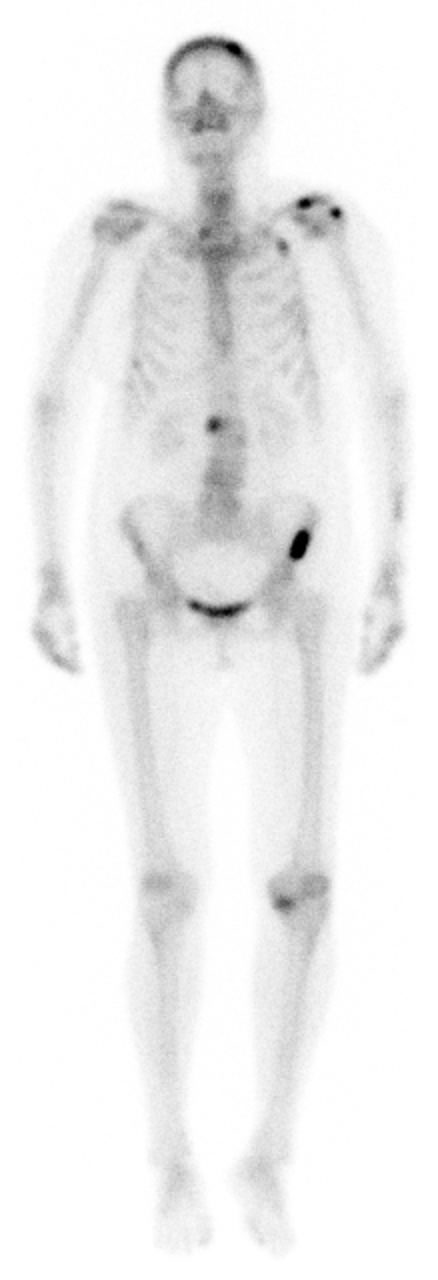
Anterior.
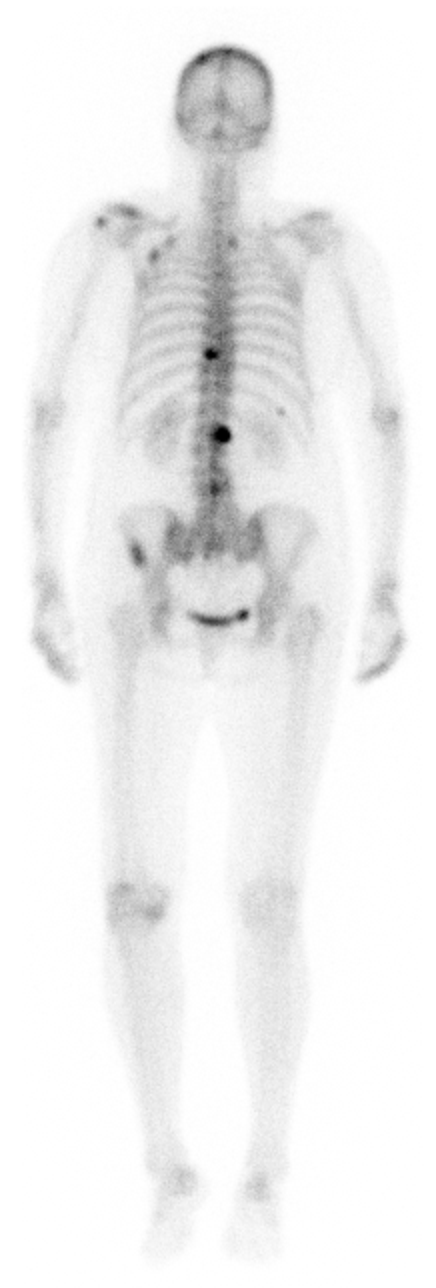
Posterior.
Planar whole-body bone scan, 99mTc-MDP.
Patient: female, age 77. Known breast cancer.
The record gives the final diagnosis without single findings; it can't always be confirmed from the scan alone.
{"views": ["anterior", "posterior"], "diagnosis": "bone metastases"}